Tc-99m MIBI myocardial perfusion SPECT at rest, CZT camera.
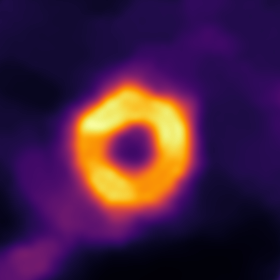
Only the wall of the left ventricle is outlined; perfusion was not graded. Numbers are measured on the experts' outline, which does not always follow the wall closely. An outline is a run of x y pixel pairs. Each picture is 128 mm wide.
On short-axis slices the anterior wall is at the top and the septum on the left; the apex points right on the vertical and up on the horizontal long axis.
Apical short-axis slice.
Wall outline 128 71 142 71 155 79 168 80 197 105 201 162 171 211 87 211 64 163 67 116 109 81; cavity 129 134 145 139 144 157 122 155 123 140.
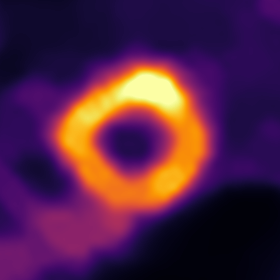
Mid-ventricular short-axis slice.
Wall outline 143 52 157 60 182 62 208 89 215 129 214 158 188 198 172 209 151 219 110 219 78 198 76 187 41 134 60 98 85 85 95 70 109 62 129 60; cavity 125 122 143 123 158 136 156 147 140 165 124 165 108 152 109 134 117 124.
Mean counts as a share of the ventricle's peak: anterior wall 70%, lateral wall 58%, inferior wall 57% and septum 61%.
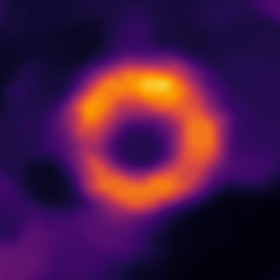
Basal short-axis slice.
Wall outline 111 59 183 60 196 70 225 113 228 124 225 161 205 187 168 208 157 209 120 227 100 217 95 205 84 196 80 171 68 160 60 124 61 109 78 92 81 80; cavity 128 121 158 124 170 143 169 153 161 164 115 162 110 142.
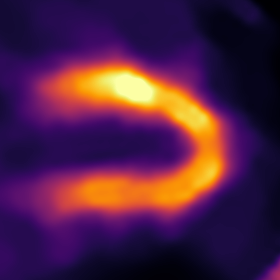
Vertical long axis.
Wall outline 118 53 128 53 148 65 191 79 195 89 223 112 233 128 237 166 228 184 214 189 193 209 112 222 88 218 43 222 20 198 27 183 40 181 57 169 95 163 109 169 122 168 174 160 181 154 178 136 165 126 145 127 116 116 59 123 38 115 32 86 35 76 51 72 62 62.
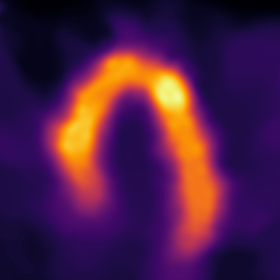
Horizontal long-axis slice.
Wall outline 122 36 183 64 191 75 191 89 200 101 200 115 215 135 217 164 228 181 224 222 213 243 188 263 169 259 168 174 158 160 151 109 145 101 123 101 111 124 105 170 110 207 106 212 81 218 62 194 61 179 43 152 42 134 63 113 67 80.
Outlined in 3D, the left ventricular wall measures 292 mL.